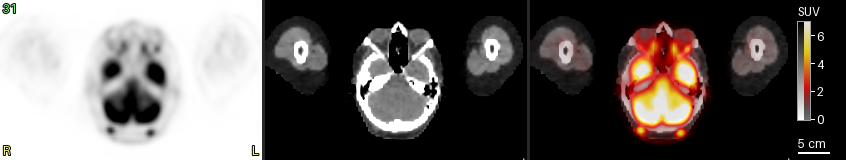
PET/CT with FDG, axial slices, top to bottom.
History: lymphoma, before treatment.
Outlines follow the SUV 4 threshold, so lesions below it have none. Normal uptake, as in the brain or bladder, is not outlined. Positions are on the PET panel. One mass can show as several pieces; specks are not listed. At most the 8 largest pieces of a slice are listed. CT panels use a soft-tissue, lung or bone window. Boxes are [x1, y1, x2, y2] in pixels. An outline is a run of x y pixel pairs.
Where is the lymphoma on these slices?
Slice 31, face and skull base: tumour on the right, box [107, 127, 115, 133], SUVmax 6.2.
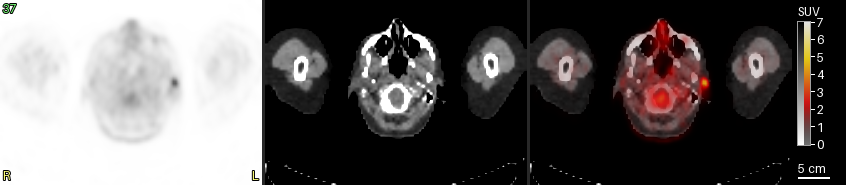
Slice 37, neck: tumour on the left, box [172, 80, 177, 85], SUVmax 4.4.
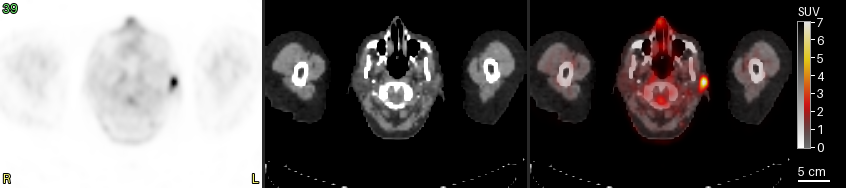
Slice 39, neck: tumour on the left, box [170, 78, 177, 88], SUVmax 7.8.
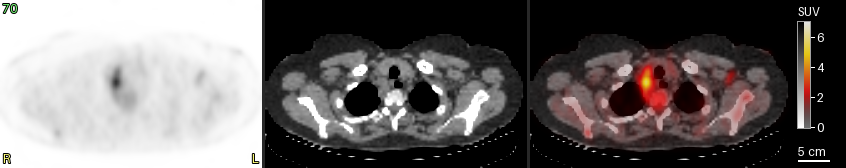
Slice 70, lower neck and thoracic inlet: tumour on the right, box [112, 76, 120, 88], SUVmax 5.7.
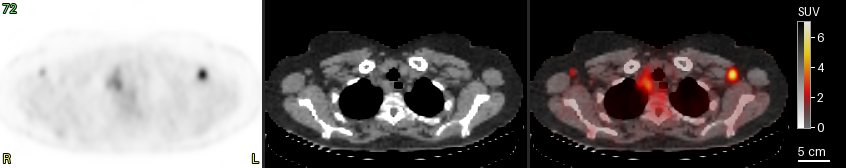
Slice 72, chest: tumour in the axilla, on the left, box [200, 70, 207, 78], SUVmax 6.5.
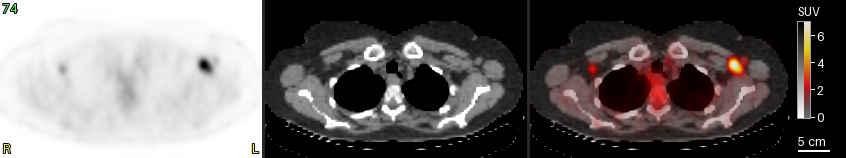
Slice 74, chest: tumour in the axilla, on the left, box [200, 60, 212, 73], SUVmax 7.6.
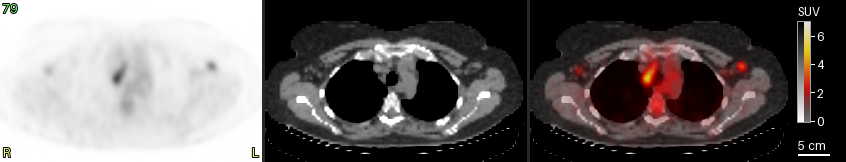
Slice 79, chest: tumour in the mediastinum, on the right, box [115, 72, 122, 82], SUVmax 5.1.
These slices show tumour from the skull base to the chest, partly in the axilla and the mediastinum, on both sides; the highest SUV on them is 7.8.
Tissue diagnosis: follicular lymphoma.